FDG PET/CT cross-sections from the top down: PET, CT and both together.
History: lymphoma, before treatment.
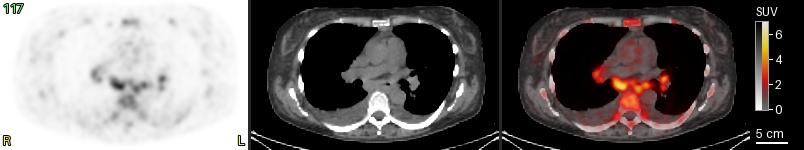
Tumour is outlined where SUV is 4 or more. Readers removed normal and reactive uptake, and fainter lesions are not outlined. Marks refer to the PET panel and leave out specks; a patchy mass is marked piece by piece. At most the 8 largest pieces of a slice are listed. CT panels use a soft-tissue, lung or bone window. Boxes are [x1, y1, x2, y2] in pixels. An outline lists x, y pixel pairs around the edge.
{"slice": 117, "level": "chest", "tumour": [{"place": "in the mediastinum, on the right", "box": [113, 80, 125, 90], "suv_max": 6.0}]}
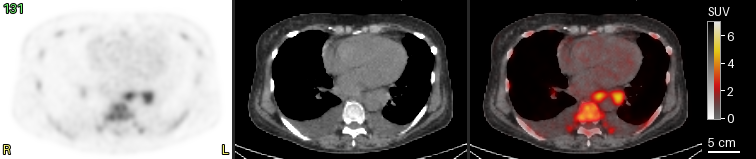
{"slice": 131, "level": "chest", "tumour": [{"place": "on the left", "box": [145, 94, 152, 101], "suv_max": 4.8}]}
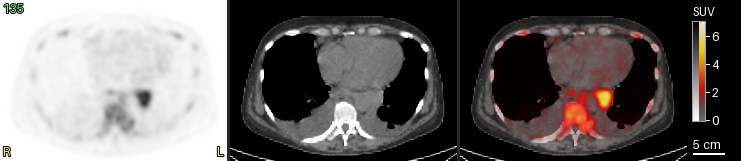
{"slice": 135, "level": "chest", "tumour": [{"place": "on the left", "box": [138, 91, 150, 106], "suv_max": 5.8}]}
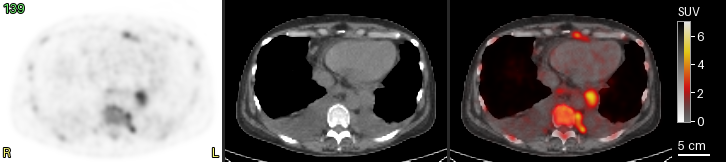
{"slice": 139, "level": "diaphragm", "tumour": [{"place": "on the left", "box": [137, 92, 145, 102], "suv_max": 5.2}]}
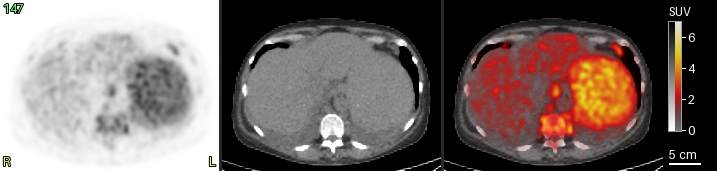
{"slice": 147, "level": "diaphragm", "tumour": [{"place": "on the left", "outline": [145, 79, 141, 85, 130, 84, 128, 87, 135, 90, 133, 97, 135, 99, 135, 104, 145, 112, 145, 116, 149, 116, 149, 112, 152, 109, 158, 115, 161, 112, 163, 103, 159, 103, 154, 98, 155, 96, 157, 96, 157, 91, 152, 91, 149, 88, 151, 85], "suv_max": 5.5}, {"place": "on the left", "box": [135, 72, 147, 80], "suv_max": 5.4}, {"place": "on the left", "box": [139, 63, 149, 72], "suv_max": 5.3}, {"place": "on the left", "outline": [161, 67, 157, 70, 160, 74, 151, 75, 151, 79, 156, 82, 156, 87, 159, 87, 159, 82, 162, 79, 168, 89, 173, 89, 169, 80, 171, 72, 169, 68], "suv_max": 5.1}, {"place": "in the spleen", "box": [161, 91, 169, 96], "suv_max": 4.3}, {"place": "in the spleen", "outline": [173, 104, 166, 110, 168, 116, 174, 115, 179, 108, 184, 106, 184, 105, 180, 104, 178, 106], "suv_max": 4.7}, {"place": "in the spleen", "box": [176, 96, 180, 99], "suv_max": 4.1}, {"place": "in the spleen", "box": [178, 84, 183, 91], "suv_max": 4.5}]}
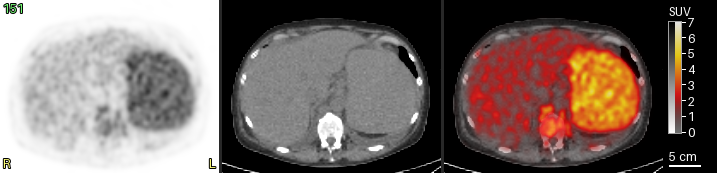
{"slice": 151, "level": "abdomen", "tumour": [{"place": "on the left", "outline": [144, 53, 139, 58, 134, 55, 130, 60, 127, 60, 128, 68, 132, 72, 127, 77, 131, 82, 133, 79, 132, 75, 137, 72, 139, 66, 148, 55, 152, 63, 149, 71, 151, 74, 160, 72, 161, 74, 165, 74, 168, 79, 172, 79, 175, 81, 169, 87, 175, 87, 176, 82, 181, 84, 180, 79, 176, 76, 178, 75, 178, 69, 176, 67, 171, 67, 170, 72, 166, 72, 164, 69, 156, 66, 157, 63, 161, 63, 163, 67, 166, 67, 171, 63, 171, 60, 164, 60, 164, 55, 161, 53, 156, 55, 150, 55, 149, 53], "suv_max": 5.5}, {"place": "in the spleen", "outline": [148, 75, 142, 91, 139, 91, 136, 96, 133, 96, 130, 92, 130, 93, 128, 111, 135, 111, 137, 106, 143, 108, 148, 103, 149, 110, 161, 111, 161, 112, 154, 118, 156, 122, 162, 117, 164, 119, 164, 123, 168, 123, 171, 120, 169, 113, 171, 111, 175, 111, 175, 116, 179, 115, 180, 120, 183, 120, 185, 118, 185, 113, 181, 113, 180, 111, 186, 107, 179, 94, 175, 98, 175, 104, 168, 106, 164, 110, 161, 109, 161, 104, 169, 98, 171, 89, 161, 89, 155, 99, 148, 98, 156, 89, 154, 84, 154, 78, 157, 77, 156, 76, 152, 77], "suv_max": 5.8}, {"place": "on the left", "box": [135, 122, 140, 125], "suv_max": 4.2}, {"place": "on the left", "box": [137, 72, 144, 86], "suv_max": 5.2}, {"place": "on the left", "box": [145, 115, 151, 120], "suv_max": 4.5}, {"place": "in the spleen", "box": [157, 79, 164, 85], "suv_max": 4.4}, {"place": "in the spleen", "box": [181, 79, 188, 94], "suv_max": 4.6}]}
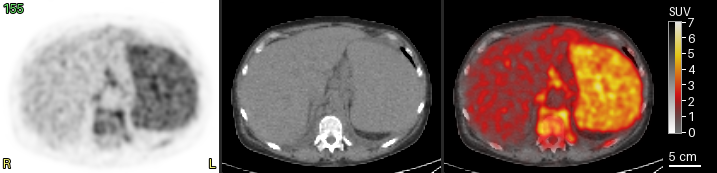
{"slice": 155, "level": "abdomen", "tumour": [{"place": "on the right", "box": [98, 110, 103, 113], "suv_max": 4.5}, {"place": "near the midline", "box": [106, 70, 110, 77], "suv_max": 4.6}, {"place": "near the midline", "box": [109, 81, 116, 86], "suv_max": 5.0}, {"place": "on the left", "box": [111, 110, 123, 125], "suv_max": 6.0}, {"place": "in the spleen", "outline": [132, 46, 140, 46, 142, 48, 152, 46, 152, 50, 148, 50, 150, 52, 148, 56, 154, 60, 152, 62, 150, 60, 144, 60, 144, 64, 146, 68, 150, 66, 146, 70, 148, 74, 156, 74, 162, 66, 166, 72, 168, 70, 164, 66, 168, 54, 164, 50, 174, 54, 176, 60, 184, 64, 182, 72, 178, 74, 176, 72, 178, 68, 172, 66, 168, 76, 174, 80, 184, 76, 194, 82, 194, 84, 188, 84, 192, 90, 192, 96, 194, 98, 192, 112, 188, 120, 186, 120, 186, 116, 190, 108, 188, 106, 182, 106, 180, 98, 178, 96, 174, 96, 170, 102, 170, 108, 178, 110, 178, 114, 168, 120, 168, 124, 160, 128, 164, 122, 162, 120, 160, 122, 152, 120, 146, 128, 142, 126, 148, 110, 142, 108, 142, 102, 138, 96, 138, 84, 140, 88, 146, 86, 150, 84, 150, 80, 136, 80, 134, 76, 136, 66, 130, 62, 130, 56, 128, 54, 128, 50], "suv_max": 6.0}, {"place": "on the left", "box": [132, 106, 140, 118], "suv_max": 4.8}, {"place": "on the left", "box": [135, 120, 139, 127], "suv_max": 4.7}]}
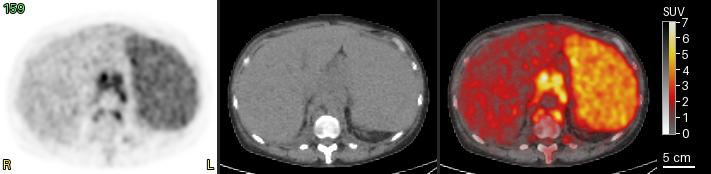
{"slice": 159, "level": "abdomen", "tumour": [{"place": "near the midline", "outline": [103, 72, 97, 79, 99, 90, 108, 90, 112, 87, 120, 97, 120, 101, 126, 102, 125, 91, 121, 89, 123, 79, 121, 75, 115, 73, 110, 77, 106, 72], "suv_max": 7.5}, {"place": "on the left", "box": [113, 111, 121, 119], "suv_max": 6.2}, {"place": "on the left", "outline": [151, 41, 149, 48, 143, 49, 134, 46, 128, 50, 128, 54, 132, 56, 130, 61, 133, 68, 137, 71, 135, 74, 135, 88, 137, 92, 142, 95, 142, 99, 140, 101, 144, 106, 140, 108, 139, 113, 144, 118, 147, 117, 150, 106, 145, 100, 148, 97, 154, 100, 152, 105, 162, 112, 161, 119, 162, 121, 166, 121, 164, 118, 166, 114, 164, 108, 165, 104, 164, 103, 163, 106, 161, 105, 161, 101, 152, 93, 152, 88, 160, 84, 161, 84, 157, 87, 159, 90, 166, 90, 168, 84, 175, 82, 174, 98, 178, 101, 184, 101, 189, 96, 193, 97, 195, 87, 185, 90, 185, 95, 182, 97, 179, 94, 179, 90, 181, 88, 179, 84, 183, 77, 178, 74, 178, 72, 174, 72, 173, 77, 171, 77, 166, 73, 161, 80, 161, 79, 162, 68, 166, 68, 169, 63, 177, 65, 176, 60, 169, 53, 166, 53, 160, 61, 157, 62, 157, 65, 154, 68, 149, 65, 154, 75, 153, 80, 151, 80, 148, 75, 142, 76, 144, 66, 137, 59, 139, 58, 144, 61, 150, 51, 153, 55, 157, 55, 160, 51, 164, 51, 162, 46, 159, 48, 155, 41], "suv_max": 6.0}, {"place": "on the left", "box": [133, 39, 137, 44], "suv_max": 4.2}, {"place": "on the left", "box": [149, 116, 152, 123], "suv_max": 4.3}, {"place": "in the spleen", "box": [167, 103, 186, 125], "suv_max": 5.0}, {"place": "on the left", "box": [179, 63, 185, 70], "suv_max": 4.3}, {"place": "in the spleen", "box": [191, 79, 195, 84], "suv_max": 4.3}]}
These slices show tumour from the chest to the abdomen, partly in the spleen, on both sides; the highest SUV on them is 7.5.
Histology: follicular lymphoma.